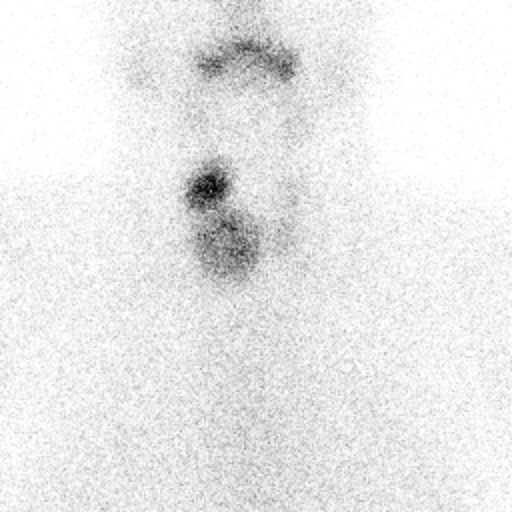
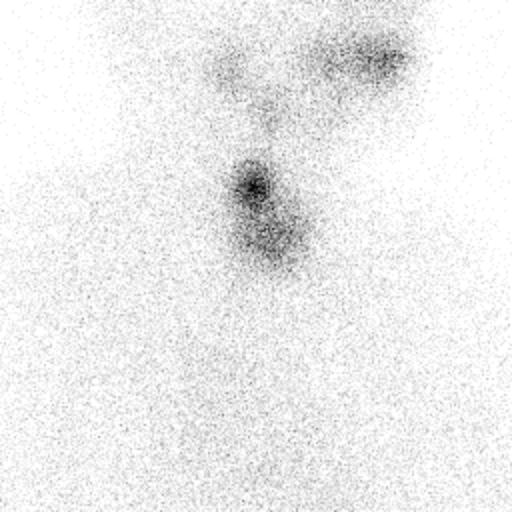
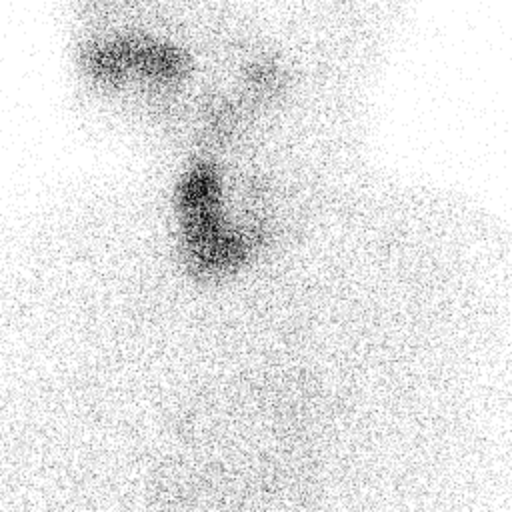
Tc-99m pertechnetate thyroid scan.
Anterior, right anterior oblique and left anterior oblique views.
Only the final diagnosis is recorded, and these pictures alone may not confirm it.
Conclusion: multinodular goiter.